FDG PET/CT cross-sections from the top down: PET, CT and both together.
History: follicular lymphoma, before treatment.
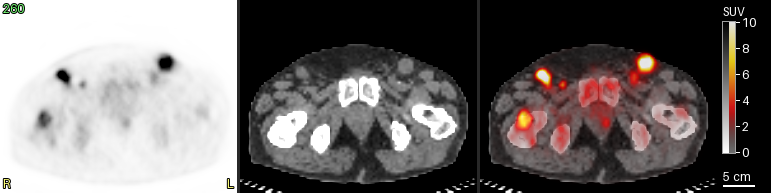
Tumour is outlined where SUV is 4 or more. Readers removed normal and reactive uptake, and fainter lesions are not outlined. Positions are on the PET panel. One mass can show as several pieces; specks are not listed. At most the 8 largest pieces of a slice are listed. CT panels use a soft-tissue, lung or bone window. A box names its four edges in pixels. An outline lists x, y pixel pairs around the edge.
Slice 260, pelvis:
- In bone, on the right, box left=38, top=112, right=51, bottom=130, SUVmax 8.7
- In the groin or lower iliac region, on the right, box left=56, top=69, right=71, bottom=86, SUVmax 17.8
- In the groin or lower iliac region, on the left, box left=153, top=74, right=155, bottom=81, SUVmax 4.2
- In the groin or lower iliac region, on the left, box left=158, top=53, right=176, bottom=71, SUVmax 13.9
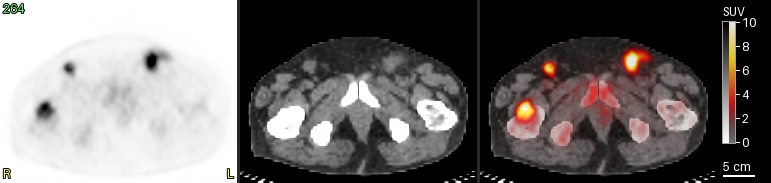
Slice 264, pelvis:
- On the right, box left=36, top=102, right=56, bottom=119, SUVmax 10.8
- In the groin or lower iliac region, on the right, box left=64, top=64, right=74, bottom=74, SUVmax 9.1
- In the groin or lower iliac region, on the left, box left=145, top=51, right=168, bottom=71, SUVmax 14.7
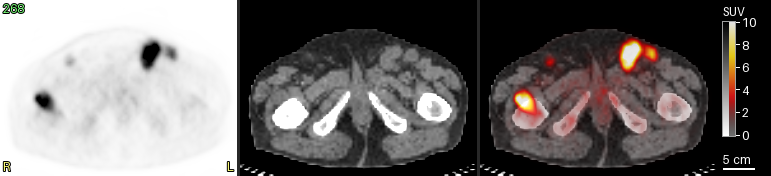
Slice 268, pelvis:
- On the right, box left=36, top=92, right=54, bottom=112, SUVmax 12.6
- In the groin or lower iliac region, on the left, outline [148, 41, 143, 44, 140, 52, 140, 63, 145, 71, 150, 71, 155, 66, 155, 61, 163, 53, 163, 46, 158, 41], SUVmax 15.4
- In the groin or lower iliac region, on the left, box left=166, top=46, right=176, bottom=59, SUVmax 7.3
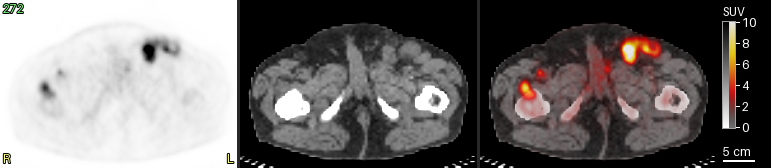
Slice 272, thighs:
- On the right, box left=41, top=82, right=54, bottom=97, SUVmax 8.5
- In the groin or lower iliac region, on the left, outline [156, 38, 154, 41, 146, 41, 143, 44, 143, 58, 149, 64, 155, 61, 155, 53, 160, 48, 163, 50, 163, 53, 171, 53, 174, 56, 178, 53, 178, 46, 178, 45, 174, 51, 172, 51, 168, 47, 168, 41, 160, 41], SUVmax 15.8
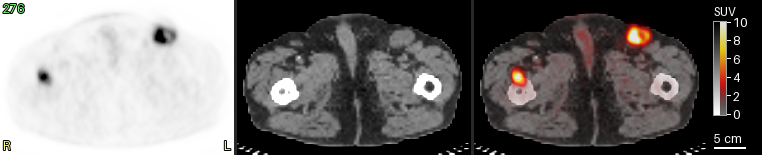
Slice 276, thighs:
- On the right, box left=38, top=71, right=51, bottom=84, SUVmax 11.6
- In the groin or lower iliac region, on the left, box left=153, top=25, right=176, bottom=46, SUVmax 14.0
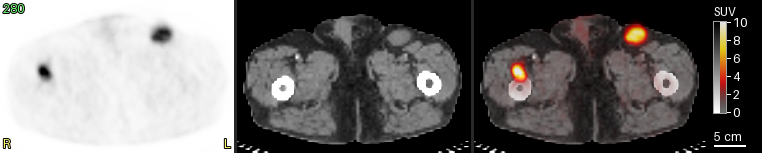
Slice 280, thighs:
- On the right, box left=38, top=64, right=51, bottom=81, SUVmax 11.9
- In the groin or lower iliac region, on the left, box left=150, top=26, right=173, bottom=43, SUVmax 9.5
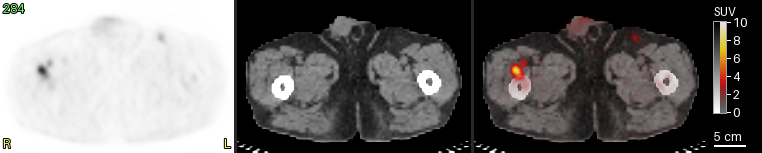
Slice 284, thighs: tumour on the right, box left=38, top=66, right=48, bottom=77, SUVmax 8.9.
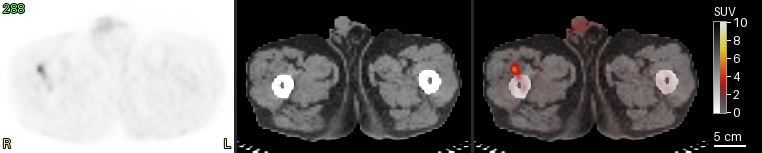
Slice 288, thighs: tumour on the right, box left=38, top=66, right=43, bottom=74, SUVmax 5.8.
On these slices: tumour from the pelvis to the thighs, mostly in the groin or lower iliac region, on both sides, SUVmax 17.8.